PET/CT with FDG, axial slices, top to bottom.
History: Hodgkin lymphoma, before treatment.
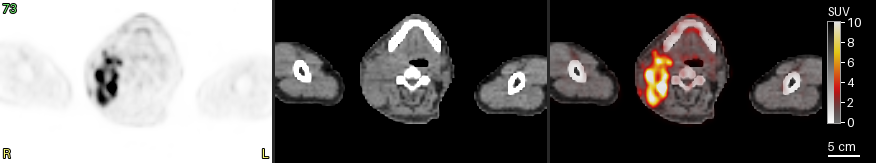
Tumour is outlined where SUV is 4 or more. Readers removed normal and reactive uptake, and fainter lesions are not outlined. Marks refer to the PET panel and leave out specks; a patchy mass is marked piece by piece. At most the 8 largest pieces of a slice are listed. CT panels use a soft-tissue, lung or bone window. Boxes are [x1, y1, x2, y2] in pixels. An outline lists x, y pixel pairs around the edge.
{"slice": 73, "level": "neck", "tumour": [{"place": "on the right", "outline": [102, 51, 104, 62, 94, 72, 94, 78, 97, 81, 97, 102, 104, 107, 117, 96, 119, 74, 117, 68, 122, 66, 122, 59, 108, 56, 106, 51], "suv_max": 21.1}]}
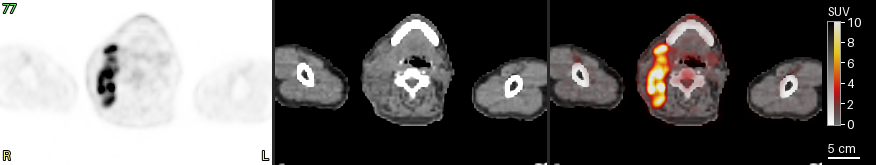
{"slice": 77, "level": "neck", "tumour": [{"place": "on the right", "outline": [114, 43, 104, 49, 107, 59, 97, 76, 97, 94, 104, 98, 103, 107, 111, 107, 117, 97, 114, 94, 117, 87, 114, 84, 114, 78, 117, 76, 119, 67, 117, 56, 114, 54, 119, 48], "suv_max": 17.7}]}
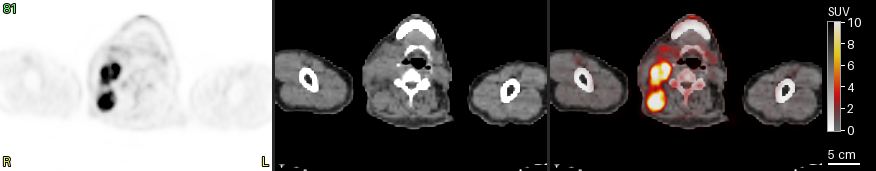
{"slice": 81, "level": "neck", "tumour": [{"place": "on the right", "box": [97, 89, 114, 112], "suv_max": 14.8}, {"place": "on the right", "outline": [114, 61, 105, 64, 99, 72, 101, 78, 99, 84, 103, 87, 108, 87, 122, 71, 122, 67], "suv_max": 17.5}]}
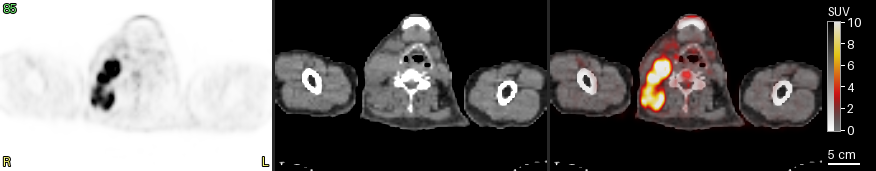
{"slice": 85, "level": "neck", "tumour": [{"place": "on the right", "outline": [114, 56, 104, 62, 102, 70, 97, 74, 97, 85, 92, 89, 92, 104, 103, 110, 112, 109, 114, 90, 110, 89, 108, 91, 105, 88, 122, 71, 122, 64], "suv_max": 15.9}]}
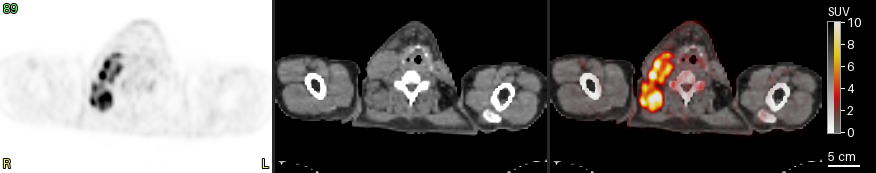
{"slice": 89, "level": "neck", "tumour": [{"place": "on the right", "outline": [113, 53, 104, 59, 104, 65, 99, 72, 99, 83, 92, 84, 92, 94, 89, 97, 89, 104, 92, 107, 98, 107, 100, 112, 112, 106, 112, 92, 104, 87, 104, 83, 108, 81, 114, 84, 114, 78, 119, 76, 122, 71, 122, 64, 113, 60, 121, 59, 122, 54], "suv_max": 17.5}]}
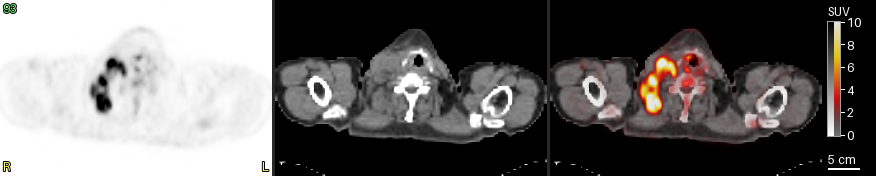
{"slice": 93, "level": "lower neck and thoracic inlet", "tumour": [{"place": "on the right", "outline": [114, 56, 107, 59, 107, 70, 99, 75, 97, 82, 92, 84, 89, 91, 97, 104, 97, 112, 109, 112, 112, 109, 112, 100, 109, 98, 109, 78, 112, 73, 118, 72, 123, 77, 127, 76, 125, 62, 118, 61], "suv_max": 15.6}]}
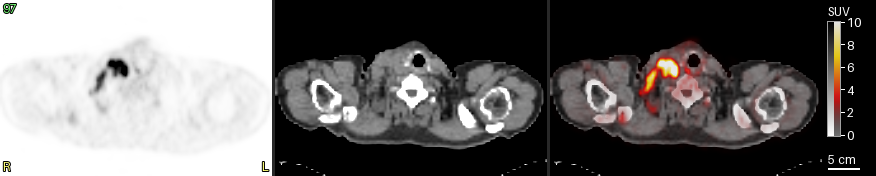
{"slice": 97, "level": "lower neck and thoracic inlet", "tumour": [{"place": "on the right", "outline": [110, 59, 107, 62, 107, 68, 97, 77, 95, 93, 102, 88, 108, 69, 112, 71, 113, 78, 119, 74, 126, 77, 130, 73, 130, 67, 122, 59], "suv_max": 13.8}]}
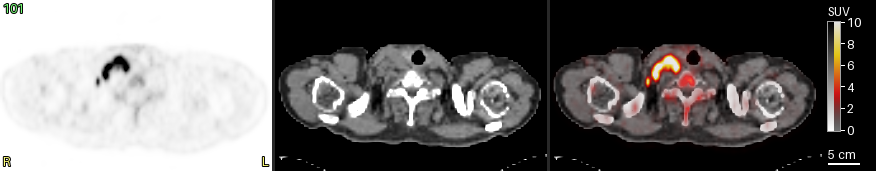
{"slice": 101, "level": "lower neck and thoracic inlet", "tumour": [{"place": "on the right", "box": [97, 77, 99, 87], "suv_max": 9.7}, {"place": "on the right", "outline": [121, 54, 104, 65, 102, 79, 106, 83, 113, 69, 121, 69, 125, 75, 130, 70, 130, 62], "suv_max": 18.8}]}
These slices show tumour from the neck to the thoracic inlet, on the right; the highest SUV on them is 21.1.